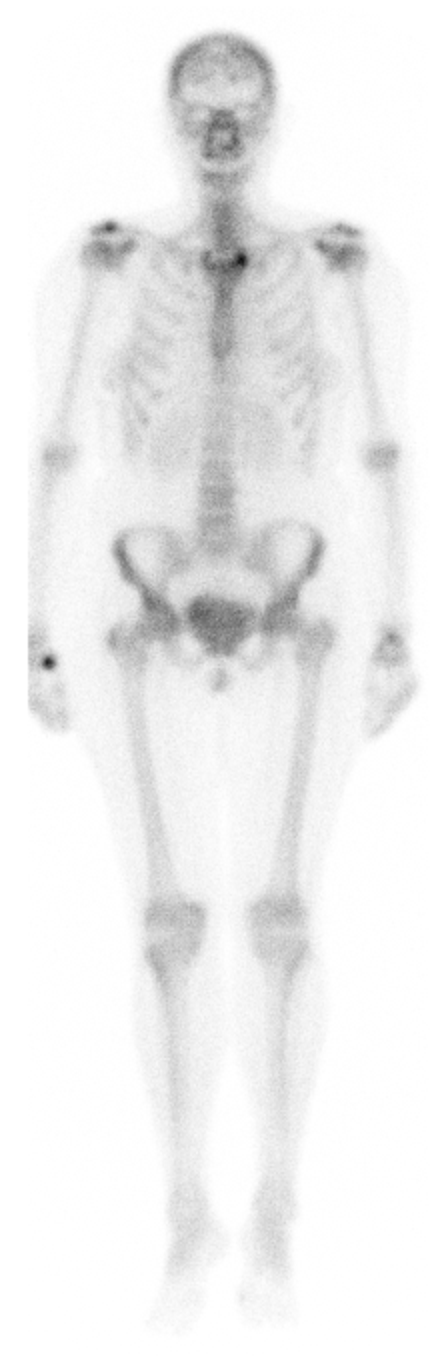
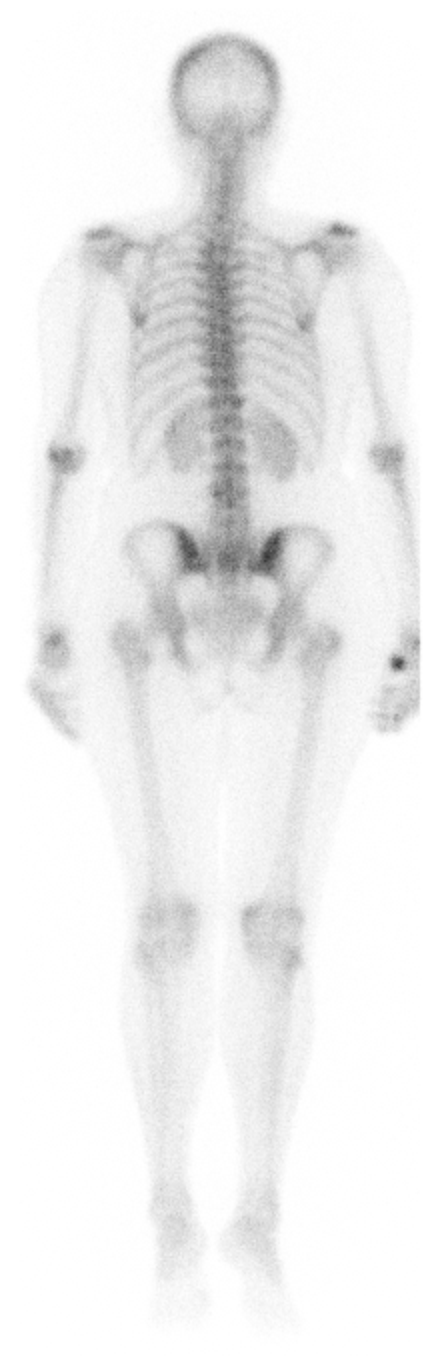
Whole-body bone scintigraphy with Tc-99m MDP.
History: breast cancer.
Anterior and posterior views.
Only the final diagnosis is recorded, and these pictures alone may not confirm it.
Diagnosis: no bone metastases.